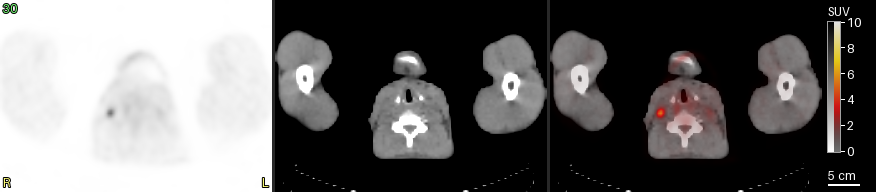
FDG PET/CT cross-sections from the top down: PET, CT and both together.
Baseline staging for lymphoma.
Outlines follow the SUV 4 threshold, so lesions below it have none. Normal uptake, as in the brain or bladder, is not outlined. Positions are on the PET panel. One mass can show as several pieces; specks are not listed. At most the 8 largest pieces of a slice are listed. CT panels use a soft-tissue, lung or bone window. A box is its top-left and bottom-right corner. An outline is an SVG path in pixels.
Slice 30, neck: tumour on the right, box (107, 110), (112, 115), SUVmax 5.5.
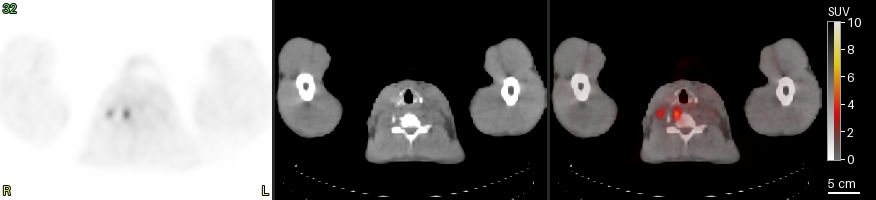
Slice 32, neck: tumour on the right, box (125, 110), (130, 118), SUVmax 5.3.
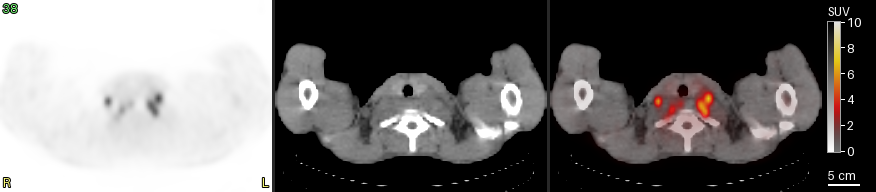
Slice 38, lower neck and thoracic inlet: tumour on the right, box (105, 97), (110, 105), SUVmax 6.1; on the left, outline M155 95L153 100L146 103L153 115L157 114V107L162 102V95Z, SUVmax 7.1.
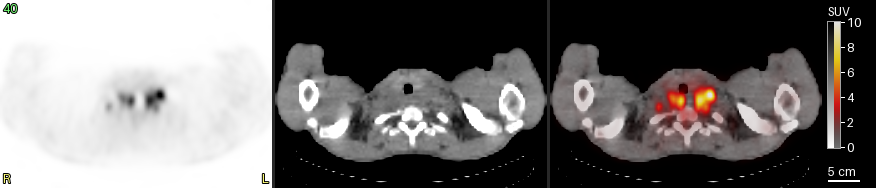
Slice 40, lower neck and thoracic inlet: tumour on the right, box (120, 95), (135, 108), SUVmax 8.1; on the left, box (145, 88), (165, 110), SUVmax 10.6.
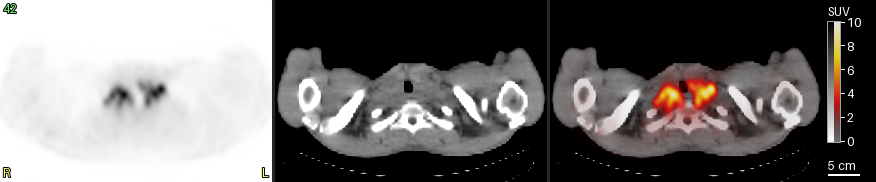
Slice 42, lower neck and thoracic inlet: tumour on the right, outline M119 85L112 88L104 104L115 102L118 108L126 103L131 106L130 91Z, SUVmax 9.6; on the left, outline M141 81L140 89L145 94V107H149L154 101L157 102L167 92L162 83L154 85L151 82L146 84Z, SUVmax 9.9.
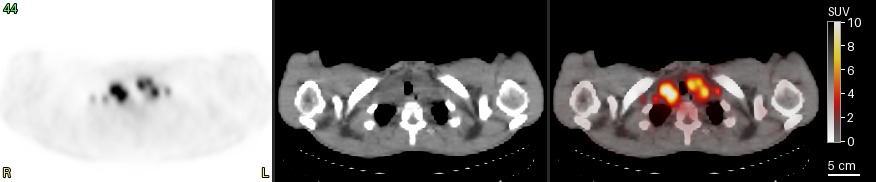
Slice 44, lower neck and thoracic inlet: tumour on the right, box (110, 82), (130, 105), SUVmax 11.6; on the left, outline M141 77L137 81V86L143 92L146 90L155 101L160 96V88L155 86L151 77Z, SUVmax 9.2; on the left, box (165, 90), (170, 95), SUVmax 4.6.
These slices show tumour from the neck to the thoracic inlet, on both sides; the highest SUV on them is 11.6.
Histology: DLBCL (diffuse large B-cell lymphoma).